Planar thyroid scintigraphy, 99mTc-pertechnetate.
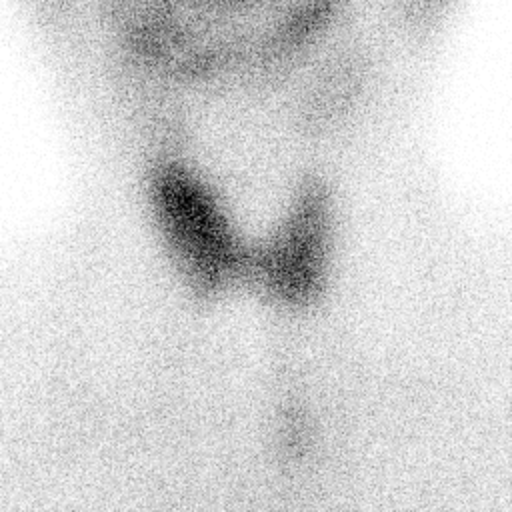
Anterior projection.
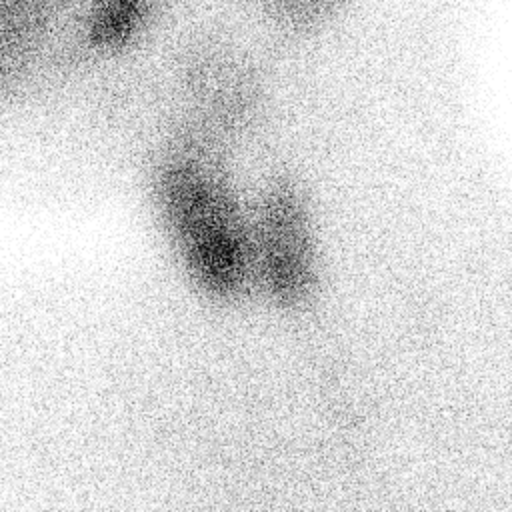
Right anterior oblique (RAO) projection.
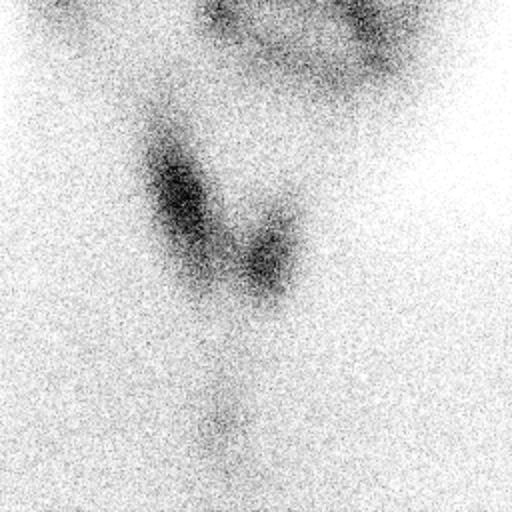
Left anterior oblique (LAO) projection.
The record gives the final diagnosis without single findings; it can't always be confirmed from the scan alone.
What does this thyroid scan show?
Diffuse goiter.